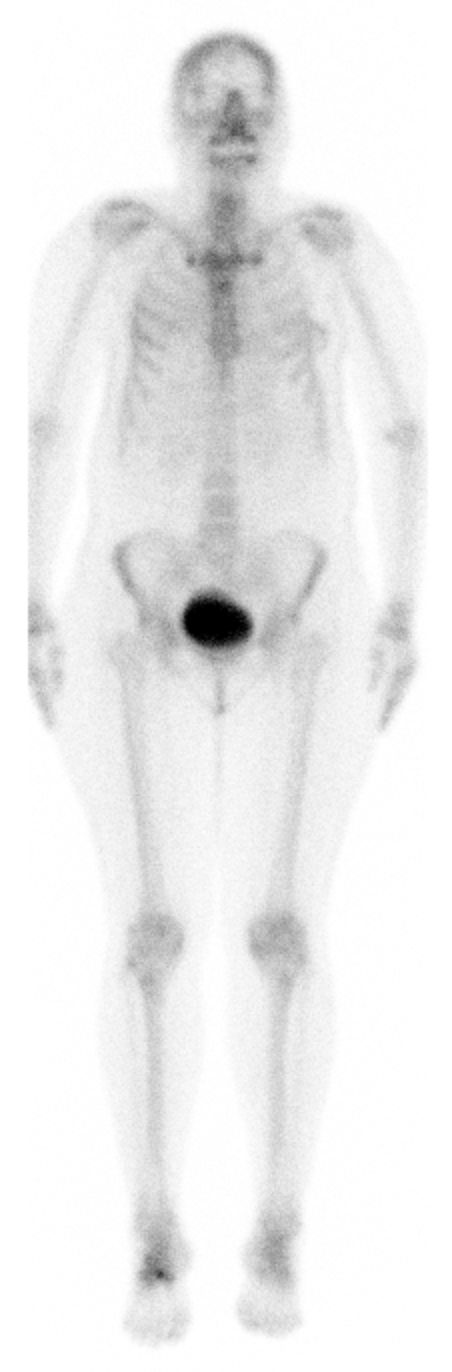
Anterior.
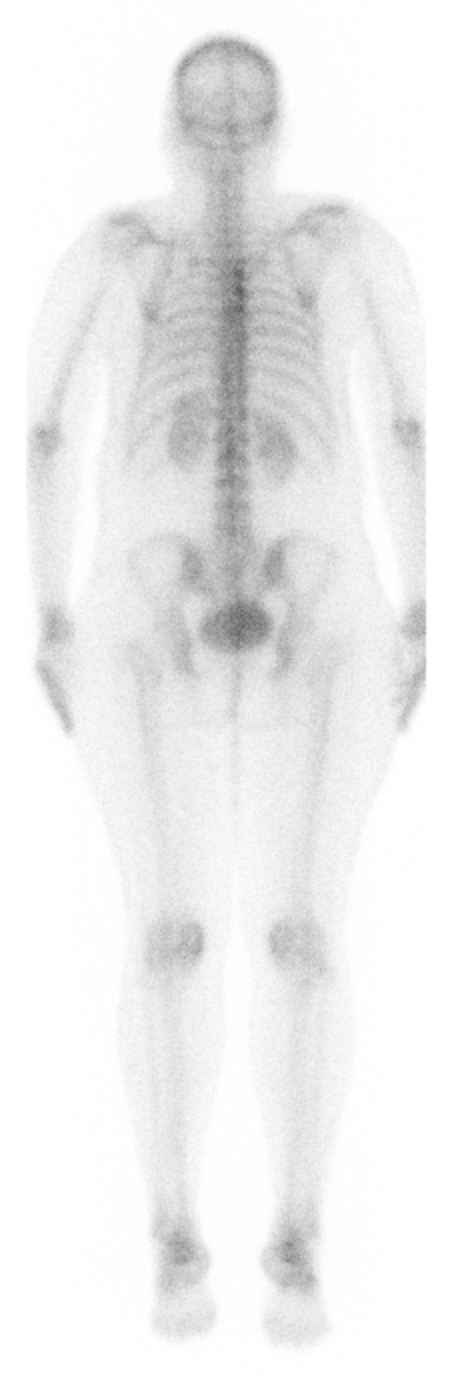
Posterior.
Whole-body bone scintigraphy with Tc-99m MDP.
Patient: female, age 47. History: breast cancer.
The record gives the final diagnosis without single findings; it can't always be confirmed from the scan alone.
Nuclear physician's diagnosis: no bone metastases.